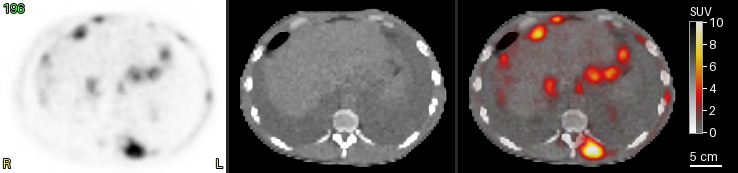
PET/CT with FDG, axial slices, top to bottom.
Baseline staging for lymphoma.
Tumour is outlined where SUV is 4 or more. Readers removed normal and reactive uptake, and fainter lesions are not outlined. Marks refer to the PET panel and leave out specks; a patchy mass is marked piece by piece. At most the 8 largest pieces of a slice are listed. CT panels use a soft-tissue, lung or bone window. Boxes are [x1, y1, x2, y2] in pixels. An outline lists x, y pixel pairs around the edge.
{"slice": 196, "level": "abdomen", "tumour": [{"place": "in the liver", "box": [74, 25, 86, 38], "suv_max": 8.2}, {"place": "on the right", "box": [89, 82, 94, 91], "suv_max": 4.4}, {"place": "on the right", "box": [94, 18, 104, 23], "suv_max": 6.5}, {"place": "on the left", "box": [122, 138, 145, 158], "suv_max": 10.8}, {"place": "on the left", "box": [130, 71, 142, 81], "suv_max": 6.0}, {"place": "on the left", "box": [147, 69, 157, 79], "suv_max": 5.9}, {"place": "on the left", "box": [160, 51, 170, 59], "suv_max": 5.7}]}
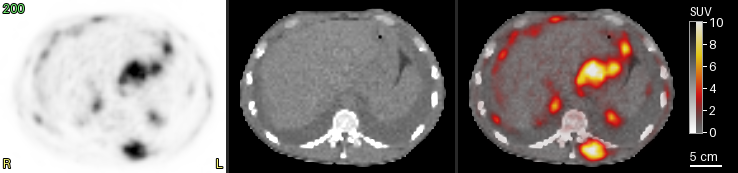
{"slice": 200, "level": "abdomen", "tumour": [{"place": "on the right", "box": [94, 18, 101, 20], "suv_max": 5.2}, {"place": "on the right", "box": [94, 99, 102, 112], "suv_max": 6.6}, {"place": "on the left", "outline": [135, 59, 122, 69, 119, 75, 121, 87, 126, 84, 140, 86, 147, 81, 149, 76, 157, 76, 163, 70, 163, 65, 159, 61, 144, 64], "suv_max": 11.3}, {"place": "on the left", "outline": [133, 139, 122, 148, 122, 152, 132, 161, 147, 158, 145, 146], "suv_max": 10.6}, {"place": "on the left", "box": [150, 112, 160, 122], "suv_max": 6.4}, {"place": "on the left", "box": [163, 41, 173, 56], "suv_max": 8.2}]}
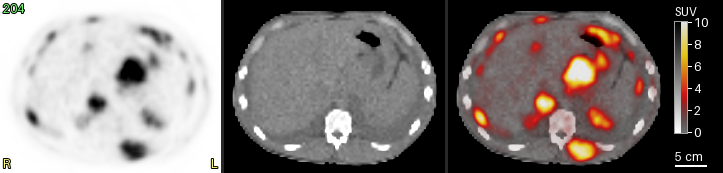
{"slice": 204, "level": "abdomen", "tumour": [{"place": "on the right", "box": [25, 109, 38, 125], "suv_max": 9.4}, {"place": "in the liver", "box": [48, 33, 56, 41], "suv_max": 6.4}, {"place": "on the right", "box": [86, 94, 107, 114], "suv_max": 10.7}, {"place": "on the left", "outline": [151, 52, 150, 59, 146, 63, 141, 61, 137, 56, 128, 56, 122, 62, 114, 78, 122, 89, 144, 84, 147, 81, 147, 71, 160, 66, 157, 56], "suv_max": 13.4}, {"place": "on the left", "outline": [125, 140, 119, 148, 127, 160, 139, 160, 147, 155, 147, 148, 141, 142], "suv_max": 9.4}, {"place": "on the left", "outline": [143, 24, 139, 33, 149, 36, 158, 46, 174, 40, 167, 33, 162, 33, 154, 28, 146, 28], "suv_max": 8.2}, {"place": "on the left", "outline": [143, 108, 142, 119, 146, 125, 164, 126, 152, 112], "suv_max": 7.3}, {"place": "on the left", "box": [188, 82, 193, 92], "suv_max": 5.3}]}
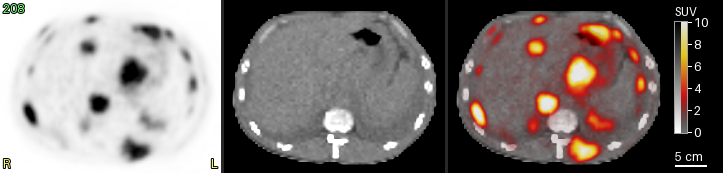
{"slice": 208, "level": "abdomen", "tumour": [{"place": "in the liver", "box": [23, 102, 38, 125], "suv_max": 12.2}, {"place": "on the right", "box": [81, 41, 97, 53], "suv_max": 8.9}, {"place": "on the right", "box": [89, 94, 109, 114], "suv_max": 12.4}, {"place": "on the left", "outline": [128, 56, 119, 67, 119, 85, 126, 92, 134, 92, 150, 73, 145, 64, 134, 56], "suv_max": 12.5}, {"place": "on the left", "outline": [127, 138, 122, 145, 122, 155, 130, 160, 142, 160, 150, 154, 149, 145, 141, 145], "suv_max": 9.9}, {"place": "on the left", "outline": [136, 25, 131, 30, 135, 33, 141, 33, 153, 43, 164, 36, 174, 37, 170, 31, 164, 33, 156, 25], "suv_max": 10.0}, {"place": "on the left", "outline": [143, 113, 140, 122, 147, 126, 148, 131, 152, 127, 160, 127, 159, 122, 151, 122, 150, 118], "suv_max": 5.6}, {"place": "on the left", "box": [191, 76, 196, 92], "suv_max": 7.2}]}
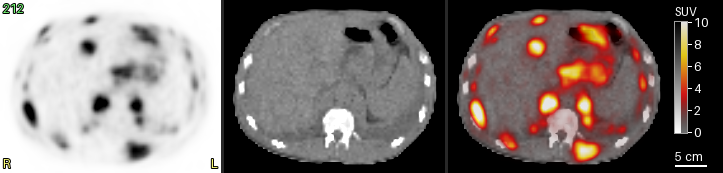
{"slice": 212, "level": "abdomen", "tumour": [{"place": "on the right", "box": [23, 99, 38, 127], "suv_max": 12.9}, {"place": "on the right", "box": [81, 38, 97, 56], "suv_max": 10.7}, {"place": "on the right", "box": [91, 94, 112, 114], "suv_max": 12.5}, {"place": "on the left", "outline": [125, 64, 112, 66, 116, 88, 124, 81, 141, 78, 137, 75, 137, 70, 141, 68, 137, 64], "suv_max": 8.9}, {"place": "on the left", "outline": [128, 142, 127, 157, 130, 160, 142, 160, 150, 154, 149, 145, 141, 142], "suv_max": 10.0}, {"place": "on the left", "box": [130, 94, 145, 127], "suv_max": 11.6}, {"place": "on the left", "outline": [133, 25, 132, 32, 138, 41, 157, 48, 160, 41, 152, 28], "suv_max": 8.0}, {"place": "on the left", "box": [142, 64, 157, 84], "suv_max": 5.9}]}
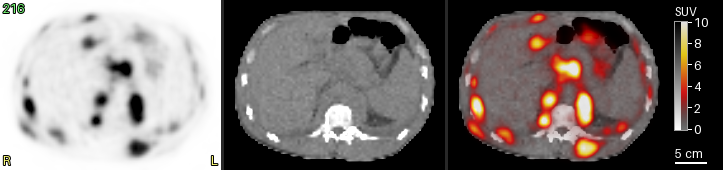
{"slice": 216, "level": "abdomen", "tumour": [{"place": "on the right", "box": [23, 96, 36, 119], "suv_max": 11.5}, {"place": "on the right", "box": [51, 129, 64, 142], "suv_max": 6.2}, {"place": "on the right", "box": [81, 36, 97, 48], "suv_max": 8.1}, {"place": "on the right", "box": [91, 112, 102, 127], "suv_max": 12.0}, {"place": "on the right", "box": [94, 91, 109, 109], "suv_max": 11.5}, {"place": "near the midline", "outline": [107, 56, 104, 65, 112, 75, 112, 81, 132, 78, 132, 61, 113, 61], "suv_max": 13.3}, {"place": "on the left", "outline": [133, 90, 127, 102, 127, 109, 130, 111, 130, 122, 135, 127, 145, 121, 145, 100], "suv_max": 12.5}, {"place": "on the left", "box": [127, 140, 150, 157], "suv_max": 10.0}]}
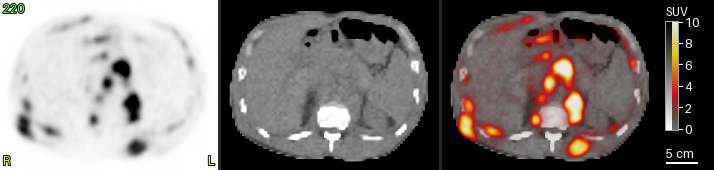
{"slice": 220, "level": "abdomen", "tumour": [{"place": "on the right", "box": [18, 114, 33, 139], "suv_max": 9.4}, {"place": "on the right", "box": [43, 127, 58, 134], "suv_max": 7.8}, {"place": "on the right", "box": [89, 114, 99, 124], "suv_max": 8.0}, {"place": "on the right", "box": [94, 36, 109, 43], "suv_max": 6.0}, {"place": "near the midline", "box": [101, 76, 114, 91], "suv_max": 10.8}, {"place": "on the left", "outline": [118, 58, 112, 64, 112, 73, 125, 86, 129, 86, 132, 67, 126, 58], "suv_max": 14.2}, {"place": "on the left", "outline": [130, 91, 122, 106, 127, 111, 127, 121, 133, 124, 139, 122, 142, 102, 136, 91], "suv_max": 13.2}, {"place": "on the left", "box": [127, 140, 147, 155], "suv_max": 9.1}]}
These slices show tumour at the level of the abdomen, on both sides; the highest SUV on them is 14.2.
Histology: DLBCL (diffuse large B-cell lymphoma).